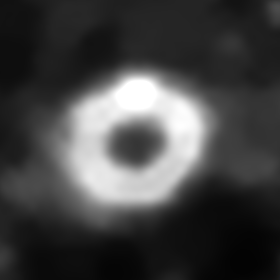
Tc-99m MIBI myocardial perfusion SPECT, CZT camera.
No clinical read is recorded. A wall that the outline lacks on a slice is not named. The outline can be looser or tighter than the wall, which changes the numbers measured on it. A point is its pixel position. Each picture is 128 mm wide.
Apical short-axis slice.
Anterior wall at (x: 132, y: 93), lateral wall at (x: 188, y: 140), inferior wall at (x: 132, y: 189) and septum at (x: 80, y: 141).
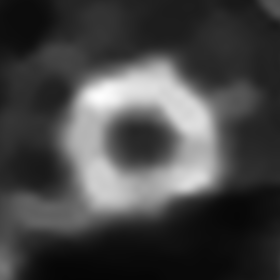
Mid-ventricular short-axis slice.
Anterior wall at (x: 142, y: 84), lateral wall at (x: 199, y: 136), inferior wall at (x: 141, y: 191) and septum at (x: 83, y: 136).
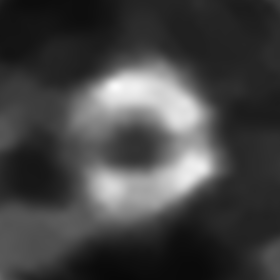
Short axis, basal third.
Anterior wall at (x: 145, y: 87), lateral wall at (x: 190, y: 136), inferior wall at (x: 145, y: 193) and septum at (x: 93, y: 134).
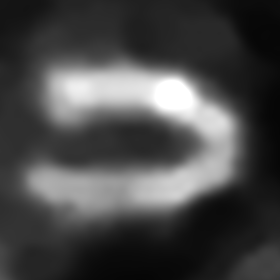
Vertical long axis.
Anterior wall at (x: 131, y: 85), apex at (x: 216, y: 132) and inferior wall at (x: 131, y: 191).
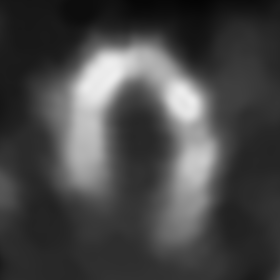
Horizontal long axis.
Apex at (x: 131, y: 62), lateral wall at (x: 198, y: 140) and septum at (x: 82, y: 140).